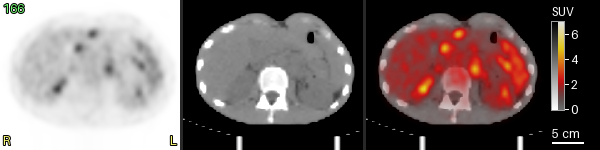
FDG PET/CT cross-sections from the top down: PET, CT and both together.
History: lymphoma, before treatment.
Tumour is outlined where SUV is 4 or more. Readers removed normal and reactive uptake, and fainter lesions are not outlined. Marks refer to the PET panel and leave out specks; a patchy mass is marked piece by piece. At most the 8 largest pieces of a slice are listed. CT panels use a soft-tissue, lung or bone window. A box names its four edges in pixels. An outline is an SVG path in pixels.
Slice 166, abdomen:
- On the right, box left=75, top=45, right=82, bottom=50, SUVmax 4.8
- Near the midline, box left=90, top=33, right=95, bottom=37, SUVmax 4.6
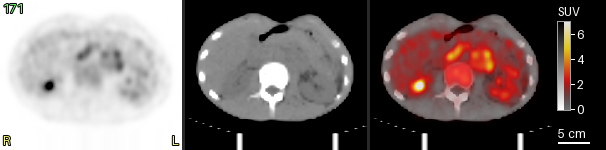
Slice 171, abdomen: tumour near the midline, box left=77, top=48, right=90, bottom=60, SUVmax 5.0.
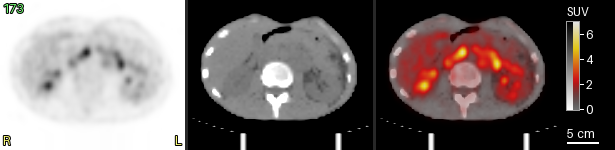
Slice 173, abdomen: tumour near the midline, box left=80, top=48, right=90, bottom=58, SUVmax 6.3.
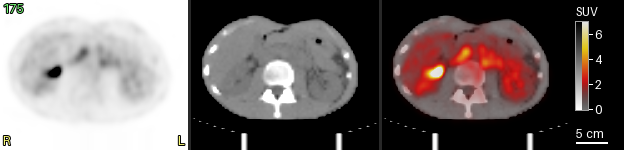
Slice 175, abdomen: tumour near the midline, box left=80, top=50, right=88, bottom=57, SUVmax 4.7.
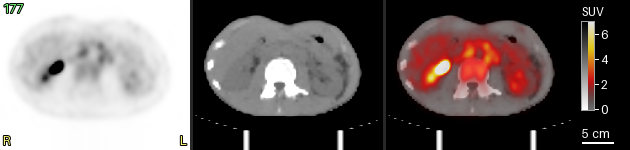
Slice 177, abdomen: tumour near the midline, box left=80, top=50, right=85, bottom=55, SUVmax 4.3.
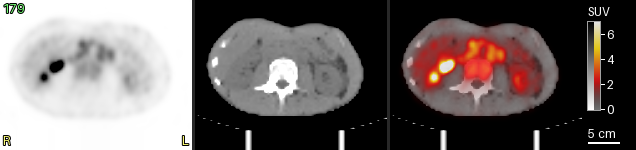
Slice 179, abdomen: tumour near the midline, box left=80, top=42, right=85, bottom=50, SUVmax 4.5.
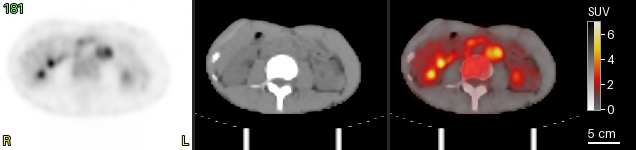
Slice 181, abdomen: tumour on the left, box left=97, top=47, right=112, bottom=58, SUVmax 5.6.
These slices show tumour at the level of the abdomen, on both sides; the highest SUV on them is 6.3.
Histology: Hodgkin lymphoma.